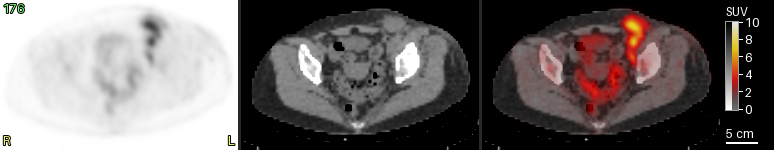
FDG PET/CT cross-sections from the top down: PET, CT and both together.
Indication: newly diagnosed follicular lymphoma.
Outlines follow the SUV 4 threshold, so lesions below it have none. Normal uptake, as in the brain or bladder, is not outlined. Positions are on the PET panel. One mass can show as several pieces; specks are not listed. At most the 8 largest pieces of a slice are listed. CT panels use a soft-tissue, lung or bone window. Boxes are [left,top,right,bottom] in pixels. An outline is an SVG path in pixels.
Slice 176, pelvis:
- On the left, box [143,18,160,48], SUVmax 7.7
- On the left, box [148,53,153,60], SUVmax 4.9
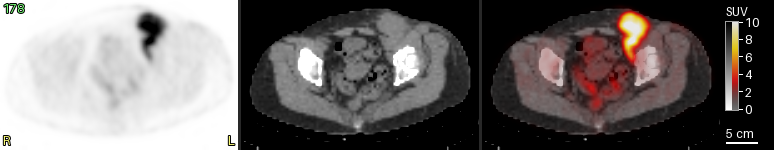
Slice 178, pelvis: tumour in the groin or lower iliac region, on the left, outline M143 13L138 18V30L143 34L140 44L145 57L152 61L150 50L159 38L163 37L165 20L153 13Z, SUVmax 11.6.
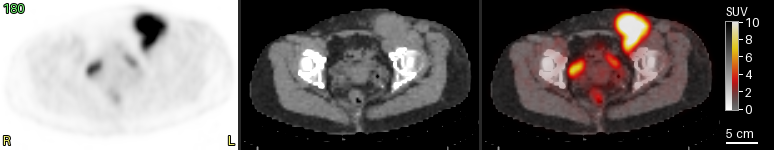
Slice 180, pelvis: tumour in the groin or lower iliac region, on the left, outline M140 13L135 16L133 27L140 36V47L146 54L165 35L168 23L160 15Z, SUVmax 12.7.
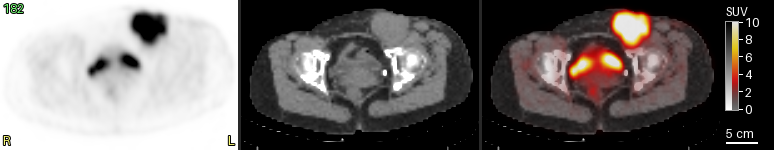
Slice 182, pelvis: tumour in the groin or lower iliac region, on the left, outline M144 10L130 18V29L143 45L152 48L168 34V18L160 13H147Z, SUVmax 12.8.
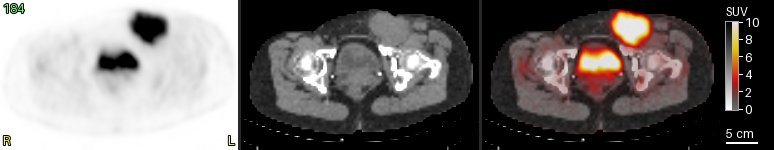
Slice 184, pelvis: tumour in the groin or lower iliac region, on the left, outline M135 13L130 18V29L141 43L155 45L168 34V21L162 15Z, SUVmax 12.7.
On these slices: tumour at the level of the pelvis, mostly in the groin or lower iliac region, on the left, SUVmax 12.8.